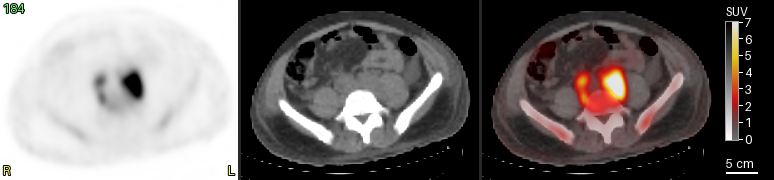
FDG PET/CT cross-sections from the top down: PET, CT and both together.
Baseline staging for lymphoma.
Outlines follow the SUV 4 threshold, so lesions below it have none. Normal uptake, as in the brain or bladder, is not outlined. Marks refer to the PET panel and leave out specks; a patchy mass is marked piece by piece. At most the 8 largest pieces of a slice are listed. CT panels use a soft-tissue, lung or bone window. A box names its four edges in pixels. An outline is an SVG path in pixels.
Slice 184, pelvis: tumour on the left, outline M133 70L120 81L130 97L140 100L143 97V81L138 71Z, SUVmax 10.9.
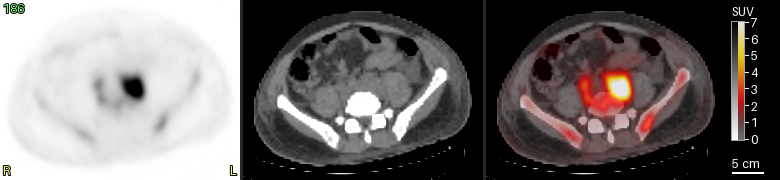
Slice 186, pelvis: tumour on the left, outline M137 75L124 77L122 89L129 98L142 100L145 86Z, SUVmax 9.0.
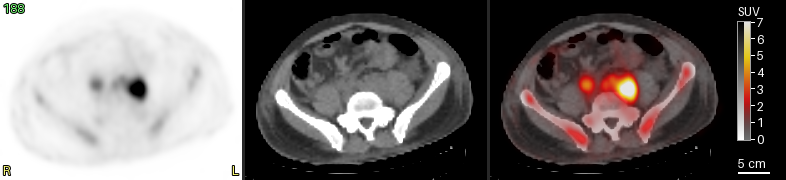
Slice 188, pelvis: tumour on the left, box left=127, top=77, right=147, bottom=100, SUVmax 9.4.
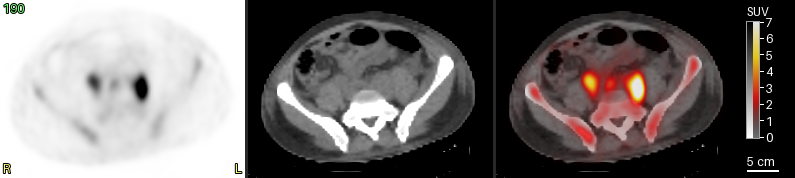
Slice 190, pelvis:
- On the right, box left=90, top=75, right=100, bottom=90, SUVmax 5.7
- On the left, box left=132, top=75, right=148, bottom=100, SUVmax 9.9
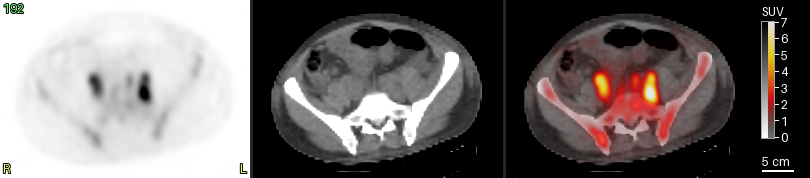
Slice 192, pelvis:
- On the right, box left=90, top=75, right=103, bottom=95, SUVmax 5.8
- On the left, box left=137, top=75, right=150, bottom=103, SUVmax 9.2
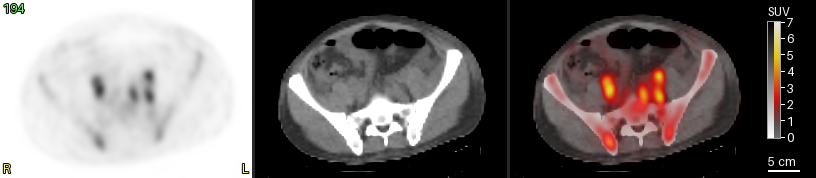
Slice 194, pelvis:
- On the right, box left=95, top=80, right=102, bottom=95, SUVmax 5.3
- On the left, box left=145, top=73, right=152, bottom=80, SUVmax 5.1
- On the left, box left=147, top=90, right=152, bottom=100, SUVmax 4.8
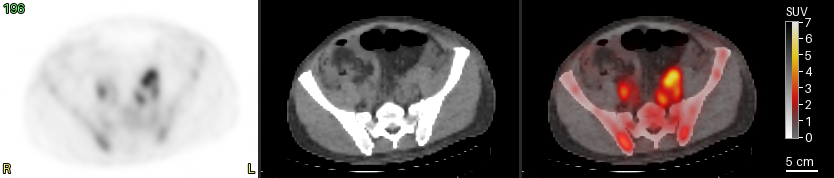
Slice 196, pelvis: tumour on the left, box left=143, top=70, right=155, bottom=85, SUVmax 5.6.
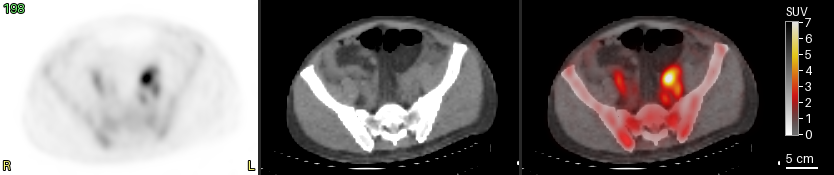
Slice 198, pelvis: tumour on the left, box left=140, top=70, right=153, bottom=85, SUVmax 8.3.
These slices show tumour at the level of the pelvis, on both sides; the highest SUV on them is 10.9.
Histology: diffuse large B-cell lymphoma.